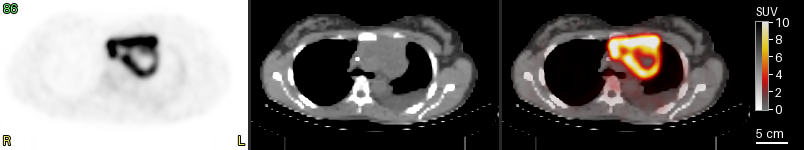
PET/CT with FDG, axial slices, top to bottom.
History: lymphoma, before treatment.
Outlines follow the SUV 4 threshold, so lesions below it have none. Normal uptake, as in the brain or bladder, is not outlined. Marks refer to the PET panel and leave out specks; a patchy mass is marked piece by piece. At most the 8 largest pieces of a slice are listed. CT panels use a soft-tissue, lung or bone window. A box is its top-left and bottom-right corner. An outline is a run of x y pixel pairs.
Slice 86, chest: tumour in the mediastinum, mainly on the left, crossing the midline, outline 132 36 158 36 158 70 150 78 136 78 118 60 112 60 108 56 106 44 110 38 128 38, SUVmax 15.7.
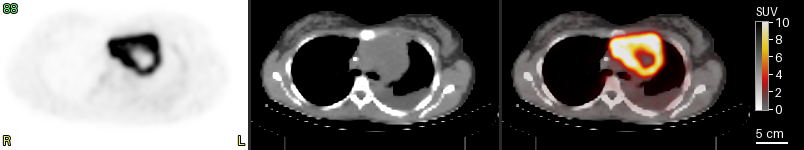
Slice 88, chest: tumour mainly on the left, crossing the midline, outline 138 34 154 34 160 40 160 54 162 56 162 62 158 70 152 74 146 74 144 78 124 68 118 60 112 58 108 52 110 38 122 38 124 36, SUVmax 13.8.
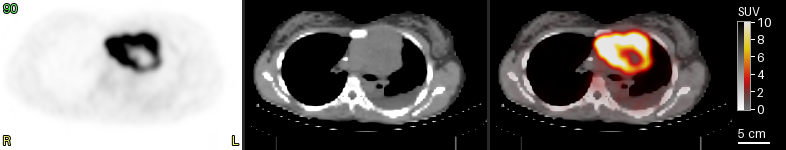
Slice 90, chest: tumour mainly on the left, crossing the midline, outline 144 30 160 40 162 64 156 70 136 72 118 64 108 54 106 38 122 34 140 34, SUVmax 15.4.
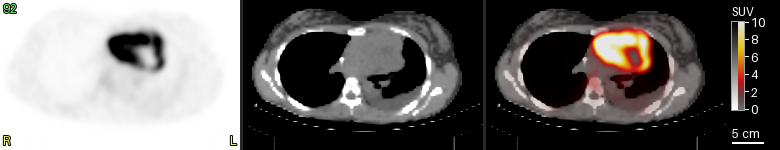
Slice 92, chest: tumour mainly on the left, crossing the midline, outline 138 30 135 33 111 35 107 39 108 53 118 63 145 70 145 63 140 56 140 49 151 48 155 57 155 64 149 70 162 70 165 67 163 36 160 33, SUVmax 15.8.
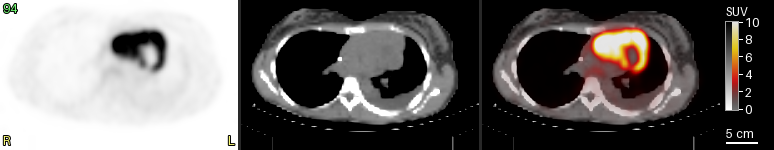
Slice 94, chest: tumour on the left, outline 131 30 128 33 118 33 110 41 113 55 121 60 131 60 144 68 148 63 145 61 143 49 151 45 158 56 151 69 157 73 165 65 168 41 165 35 160 30, SUVmax 15.6.
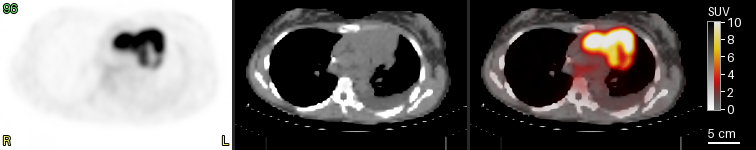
Slice 96, chest: tumour on the left, outline 145 28 138 33 115 35 112 38 112 49 118 53 135 55 137 62 143 68 149 68 151 65 156 68 162 62 162 57 165 54 165 34 157 28, SUVmax 15.1.
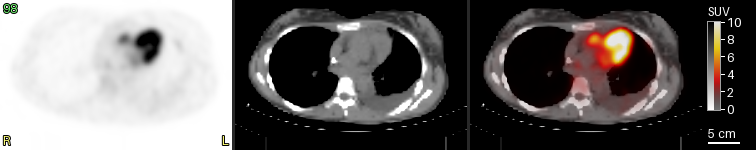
Slice 98, chest: tumour on the left, outline 147 28 133 38 129 35 120 35 117 42 120 45 130 45 135 50 132 56 133 65 154 63 160 54 162 33 154 28, SUVmax 12.3.
On these slices: tumour at the level of the chest, mostly in the mediastinum, SUVmax 15.8.
Tissue diagnosis: diffuse large B-cell lymphoma.